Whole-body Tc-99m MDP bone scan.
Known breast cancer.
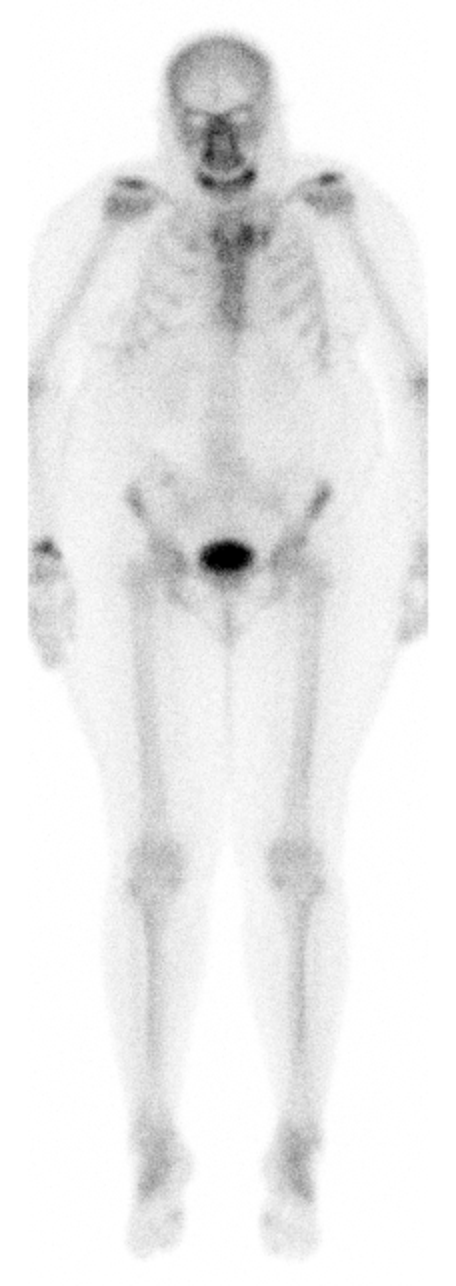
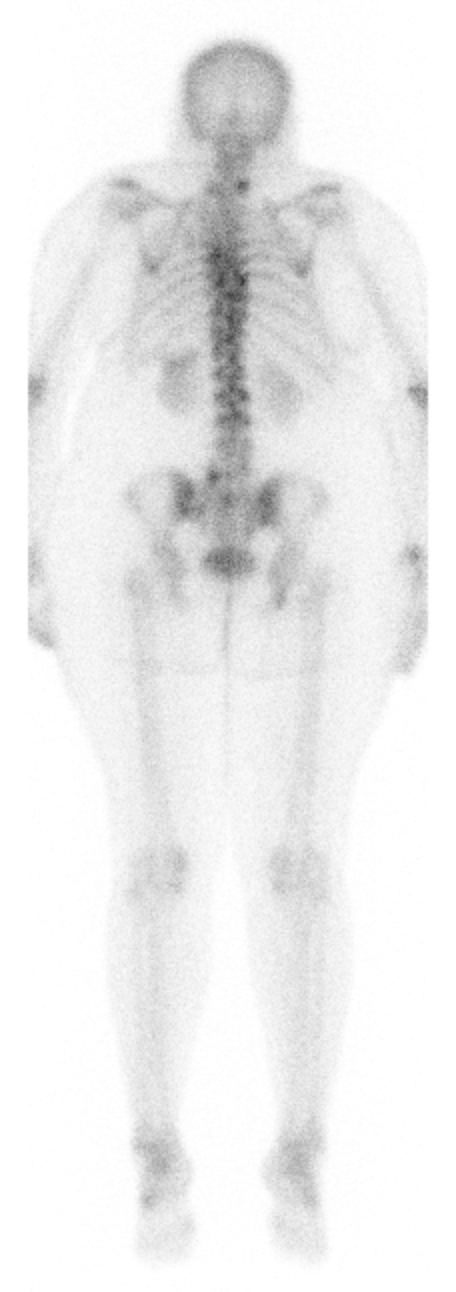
Anterior and posterior views.
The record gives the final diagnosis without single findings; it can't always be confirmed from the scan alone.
Conclusion: no bone metastases.